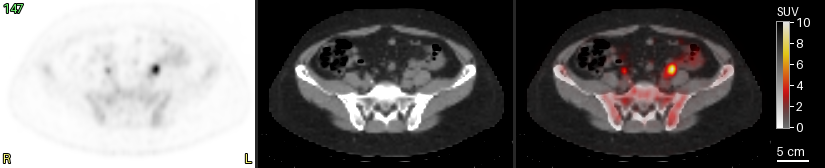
FDG PET/CT cross-sections from the top down: PET, CT and both together.
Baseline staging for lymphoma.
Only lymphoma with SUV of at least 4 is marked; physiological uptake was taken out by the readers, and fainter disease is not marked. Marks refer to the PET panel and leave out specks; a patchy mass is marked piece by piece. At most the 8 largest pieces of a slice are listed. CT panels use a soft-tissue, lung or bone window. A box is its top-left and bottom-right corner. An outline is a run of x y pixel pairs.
Slice 147, pelvis: tumour on the left, box (150, 65), (160, 75), SUVmax 10.5.
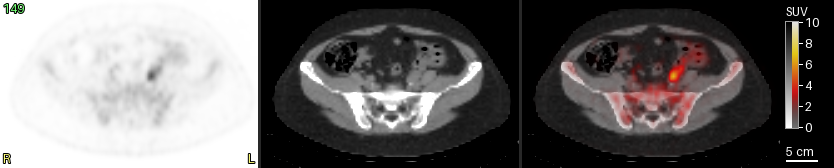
Slice 149, pelvis: tumour on the left, box (148, 68), (160, 80), SUVmax 6.6.
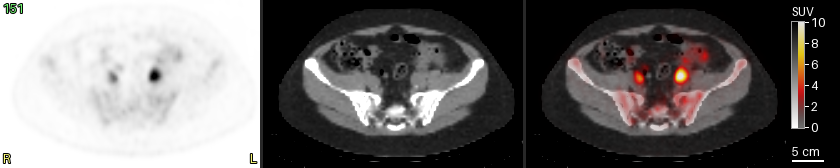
Slice 151, pelvis: tumour on the right, box (110, 73), (118, 83), SUVmax 5.9; on the left, box (150, 68), (163, 83), SUVmax 11.8.
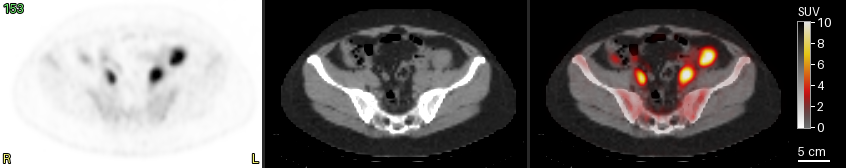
Slice 153, pelvis: tumour on the right, box (107, 70), (117, 85), SUVmax 9.0; on the left, box (150, 65), (165, 85), SUVmax 10.8; on the left, box (170, 48), (187, 65), SUVmax 10.9.
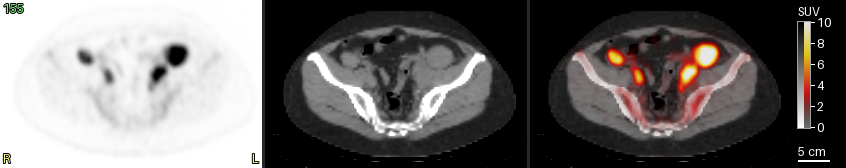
Slice 155, pelvis: tumour on the right, box (77, 50), (92, 65), SUVmax 8.5; on the right, box (105, 70), (112, 83), SUVmax 7.5; on the left, outline 168 45 165 48 165 61 152 68 150 90 167 75 169 65 179 68 185 64 190 53 184 45, SUVmax 12.6.
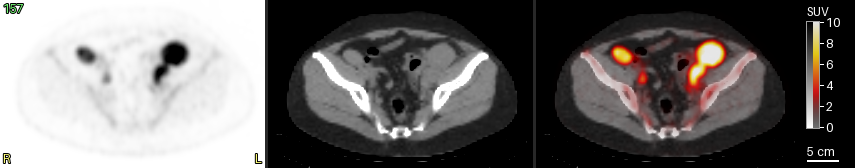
Slice 157, pelvis: tumour on the right, box (77, 48), (97, 63), SUVmax 8.8; on the right, box (105, 75), (110, 83), SUVmax 5.0; on the left, outline 173 40 160 51 162 62 156 65 152 71 152 81 155 85 162 83 171 68 179 68 190 55 185 43, SUVmax 12.1.
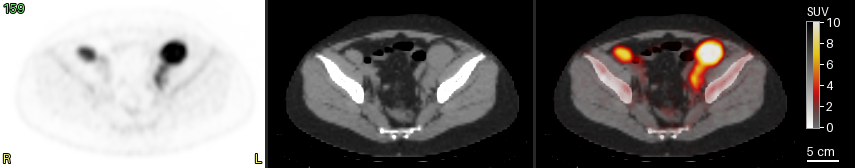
Slice 159, pelvis: tumour on the right, box (77, 48), (95, 63), SUVmax 8.1; on the left, outline 171 40 160 48 162 64 155 73 155 85 158 88 163 87 165 82 163 76 174 65 180 65 188 56 188 46 185 43, SUVmax 11.2.
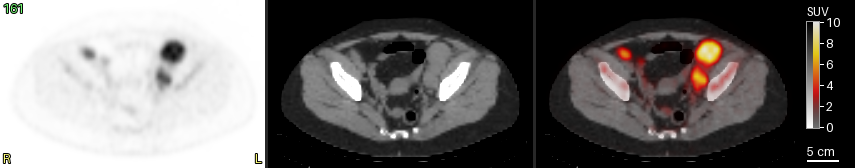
Slice 161, pelvis: tumour on the right, box (85, 50), (95, 58), SUVmax 5.9; on the left, box (155, 68), (170, 88), SUVmax 7.1; on the left, outline 168 40 162 46 160 57 166 63 175 65 183 59 185 46 177 40, SUVmax 9.8.
On these slices: tumour at the level of the pelvis, on both sides, SUVmax 12.6.
Histology: follicular lymphoma.